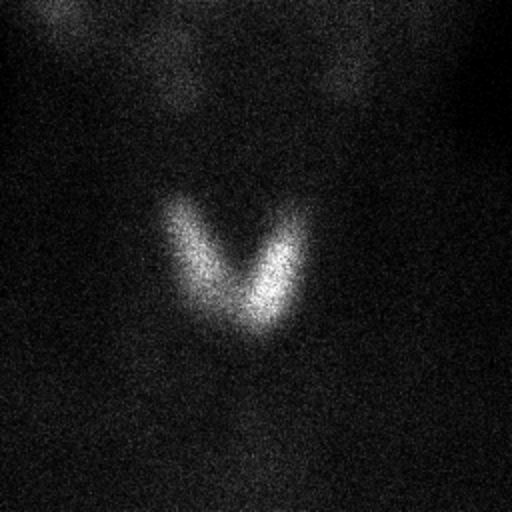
Anterior projection.
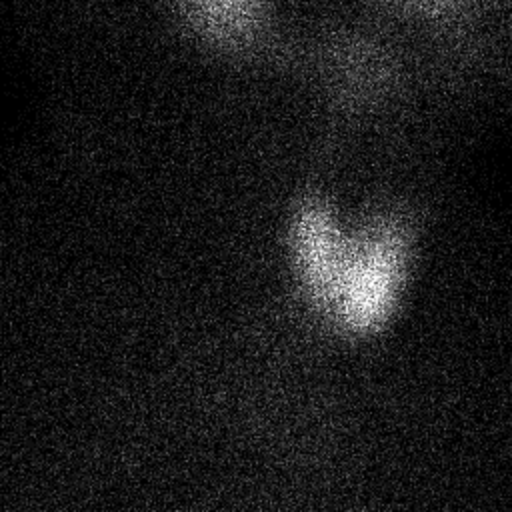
Right anterior oblique (RAO) projection.
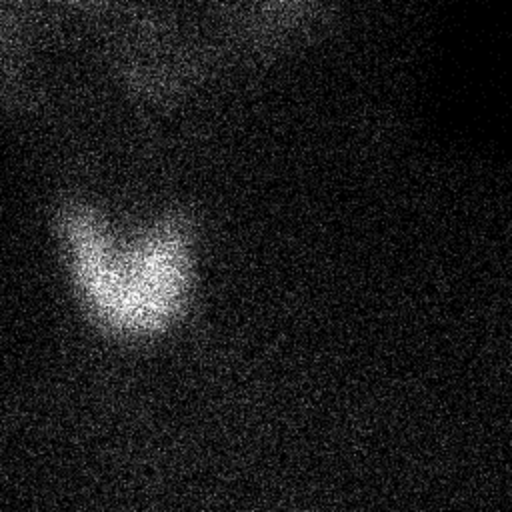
Left anterior oblique (LAO) projection.
Thyroid scan on a gamma camera (technetium-99m pertechnetate).
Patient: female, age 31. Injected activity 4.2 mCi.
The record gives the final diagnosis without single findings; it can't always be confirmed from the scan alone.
Impression: diffuse goiter.